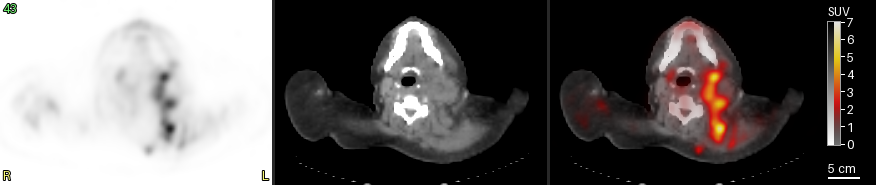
PET/CT with FDG, axial slices, top to bottom.
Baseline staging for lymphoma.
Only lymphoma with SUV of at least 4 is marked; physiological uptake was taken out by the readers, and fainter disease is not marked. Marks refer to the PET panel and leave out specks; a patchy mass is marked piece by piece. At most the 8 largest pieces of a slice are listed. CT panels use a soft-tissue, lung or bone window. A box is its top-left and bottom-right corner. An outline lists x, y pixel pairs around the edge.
Slice 43, neck:
- On the left, box (160, 73), (167, 82), SUVmax 5.3
- On the left, box (165, 100), (175, 108), SUVmax 4.9
- On the left, box (165, 122), (175, 137), SUVmax 6.4
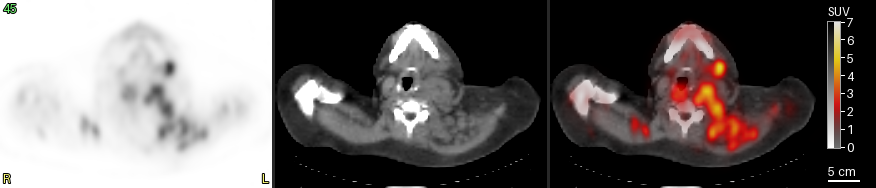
Slice 45, neck:
- On the left, box (152, 88), (162, 98), SUVmax 4.9
- On the left, box (162, 105), (170, 115), SUVmax 4.7
- On the left, box (162, 130), (165, 135), SUVmax 4.1
- On the left, box (167, 63), (172, 75), SUVmax 5.4
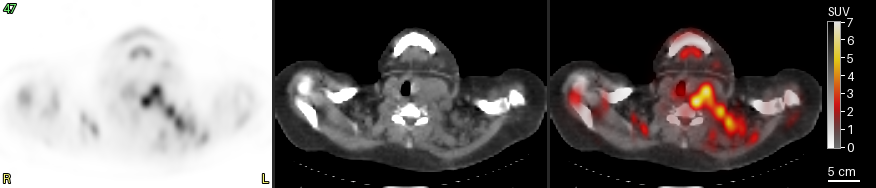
Slice 47, lower neck and thoracic inlet:
- On the left, outline [155, 86, 142, 99, 145, 108, 156, 98, 160, 99, 160, 89], SUVmax 6.7
- On the left, box (167, 108), (175, 115), SUVmax 5.4
- On the left, box (177, 118), (182, 128), SUVmax 5.0
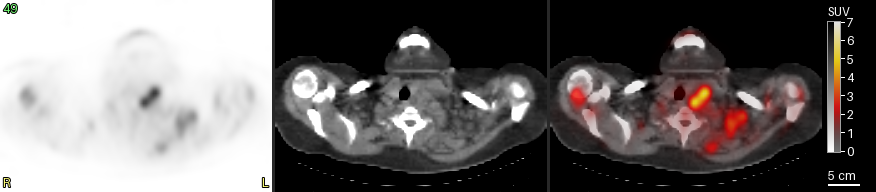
Slice 49, lower neck and thoracic inlet: tumour on the left, outline [153, 90, 142, 101, 143, 107, 147, 107, 160, 93], SUVmax 5.4.
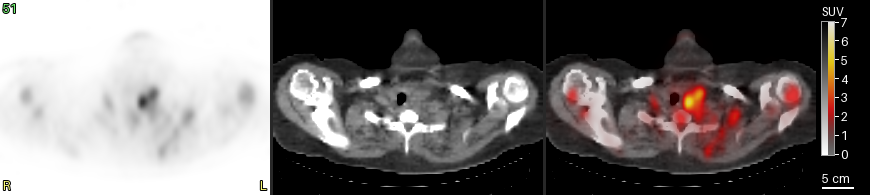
Slice 51, lower neck and thoracic inlet: tumour on the left, outline [151, 92, 149, 97, 140, 98, 141, 109, 155, 97, 155, 93], SUVmax 5.6.
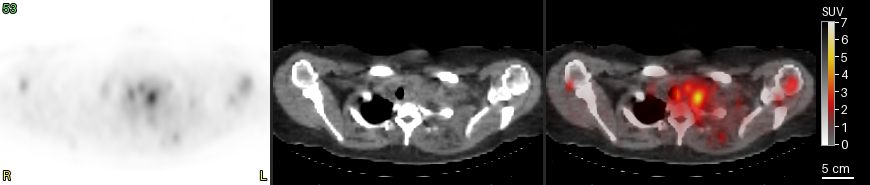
Slice 53, lower neck and thoracic inlet: tumour on the left, box (147, 92), (155, 103), SUVmax 5.3.
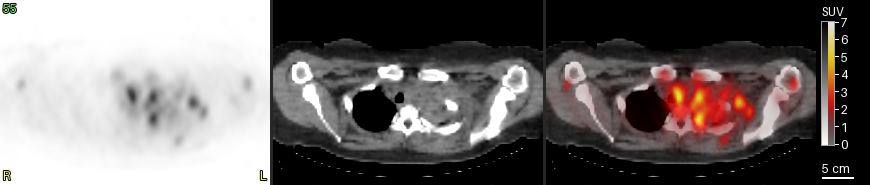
Slice 55, lower neck and thoracic inlet:
- Near the midline, box (127, 88), (135, 103), SUVmax 5.5
- On the left, box (150, 92), (158, 103), SUVmax 5.2
- On the left, box (150, 113), (158, 125), SUVmax 5.3
- On the left, box (190, 100), (195, 105), SUVmax 4.7
These slices show tumour from the neck to the thoracic inlet; the highest SUV on them is 6.7.
Histology: Hodgkin lymphoma.